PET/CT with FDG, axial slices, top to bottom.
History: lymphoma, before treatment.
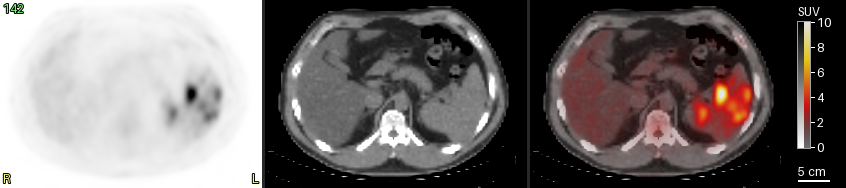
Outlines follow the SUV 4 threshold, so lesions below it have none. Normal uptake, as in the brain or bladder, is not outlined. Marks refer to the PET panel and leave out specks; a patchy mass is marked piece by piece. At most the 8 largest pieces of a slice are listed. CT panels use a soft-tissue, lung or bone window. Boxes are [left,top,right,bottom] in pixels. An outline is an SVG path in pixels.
Slice 142, abdomen: tumour in the spleen, box [170,108,177,120], SUVmax 5.7; in the spleen, outline M188 85L185 88V103L194 105L196 103L197 110L202 114V120L209 123L217 117V111L214 108L208 110L207 103L200 99L197 86Z, SUVmax 11.5; in the spleen, box [212,88,222,103], SUVmax 5.7.
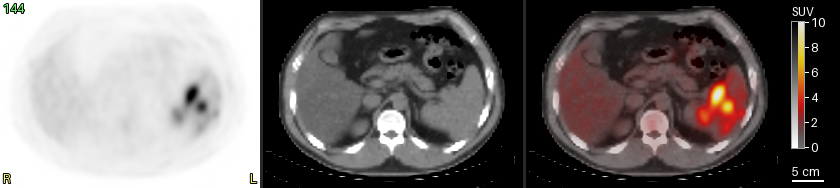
Slice 144, abdomen: tumour in the spleen, box [175,110,183,123], SUVmax 5.0; in the spleen, outline M193 83L185 91V111L191 108L198 115H207L208 102L200 96V86Z, SUVmax 11.3.
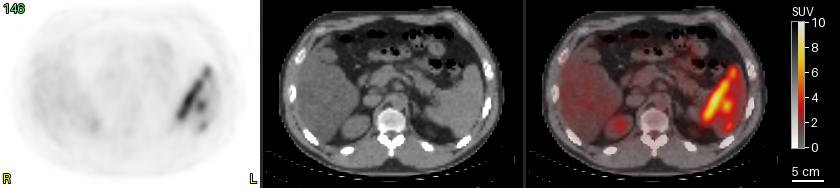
Slice 146, abdomen: tumour in the spleen, outline M205 68L202 77L195 81V84L182 99V104L177 112L178 120H185L192 110L204 113L208 107L207 100L200 96L205 82L210 77V68Z, SUVmax 9.0.
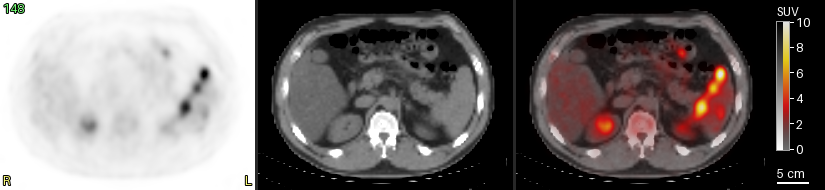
Slice 148, abdomen: tumour in the spleen, outline M201 67L200 78L192 86V94L180 103L181 119L193 111V101L191 99L203 91V86L210 79V71L206 67Z, SUVmax 11.2.
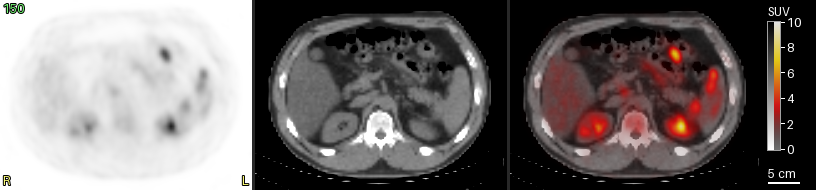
Slice 150, abdomen: tumour on the left, box [160,48,170,60], SUVmax 7.0; on the left, box [202,73,207,80], SUVmax 4.6.
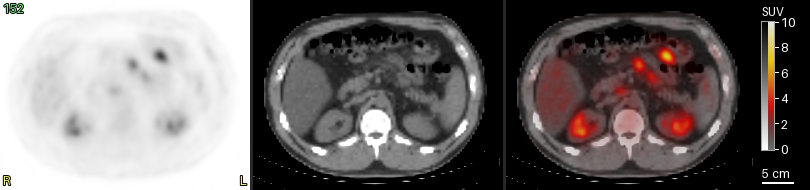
Slice 152, abdomen: tumour on the left, box [130,60,137,68], SUVmax 5.1; on the left, box [155,50,168,63], SUVmax 7.9.
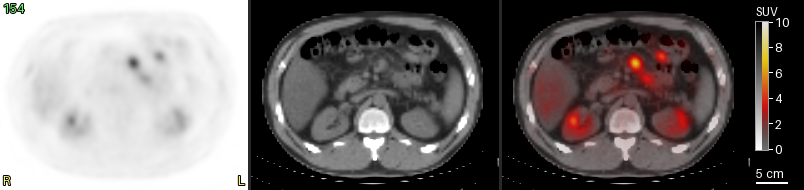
Slice 154, abdomen: tumour on the left, box [128,57,138,70], SUVmax 7.3; on the left, box [158,55,163,58], SUVmax 4.6.
These slices show tumour at the level of the abdomen, mostly in the spleen, on the left; the highest SUV on them is 11.5.
Histology: follicular lymphoma.